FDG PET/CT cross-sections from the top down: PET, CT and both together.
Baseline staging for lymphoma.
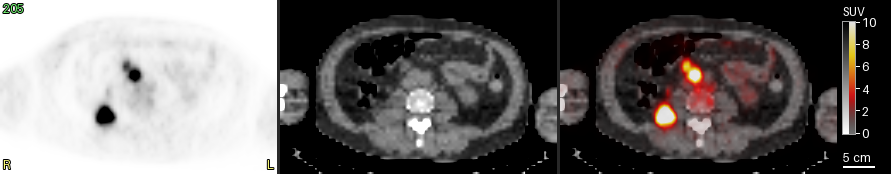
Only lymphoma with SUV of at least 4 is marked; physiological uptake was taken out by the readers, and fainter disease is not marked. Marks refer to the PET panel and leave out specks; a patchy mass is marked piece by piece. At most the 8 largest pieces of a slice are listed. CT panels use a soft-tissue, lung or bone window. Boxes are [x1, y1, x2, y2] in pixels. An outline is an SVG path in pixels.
Slice 205, abdomen:
- On the right, outline M104 102L96 110V122L100 126H112L116 122V113Z, SUVmax 18.0
- Near the midline, outline M125 60L123 71L136 86L143 76L136 65Z, SUVmax 16.3
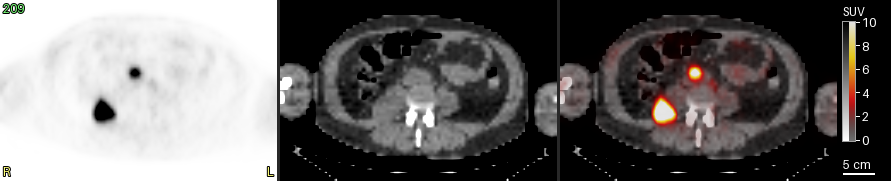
Slice 209, abdomen:
- On the right, outline M97 99L92 118L97 123H112L116 119V110L105 99Z, SUVmax 16.6
- Near the midline, box [130, 68, 140, 79], SUVmax 14.5
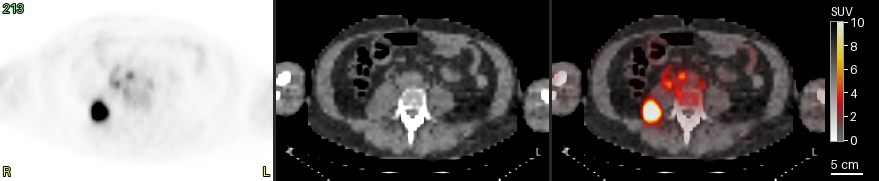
Slice 213, abdomen:
- On the right, outline M97 98L89 110L92 122L105 123L109 119V107Z, SUVmax 18.9
- Near the midline, box [126, 72, 133, 79], SUVmax 5.8
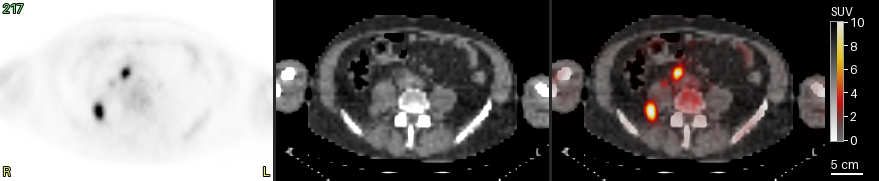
Slice 217, pelvis:
- On the right, box [92, 102, 106, 120], SUVmax 11.6
- On the right, box [119, 68, 130, 79], SUVmax 12.3
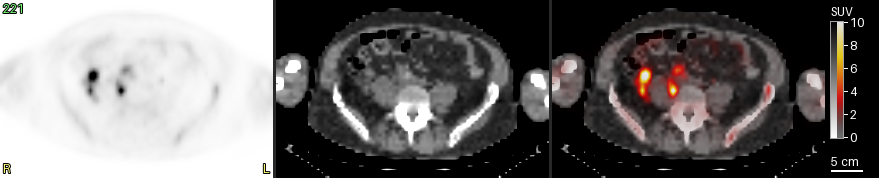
Slice 221, pelvis:
- On the right, outline M90 67L85 81L89 84L90 97H91L99 73Z, SUVmax 12.8
- On the right, box [116, 82, 126, 96], SUVmax 13.4
- On the right, box [123, 68, 129, 72], SUVmax 5.1
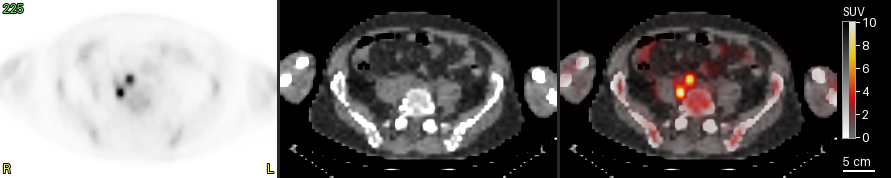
Slice 225, pelvis:
- On the right, box [116, 86, 127, 99], SUVmax 11.9
- On the right, box [127, 75, 133, 86], SUVmax 9.2
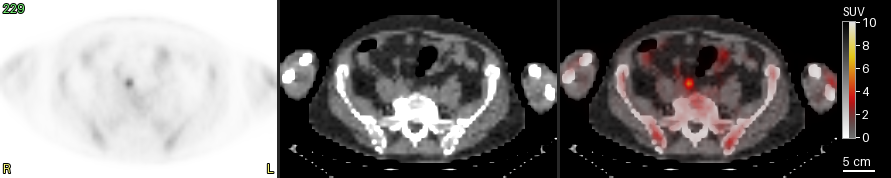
Slice 229, pelvis: tumour on the right, box [127, 79, 133, 86], SUVmax 5.7.
On these slices: tumour from the abdomen to the pelvis, SUVmax 18.9.
Tissue diagnosis: diffuse large B-cell lymphoma.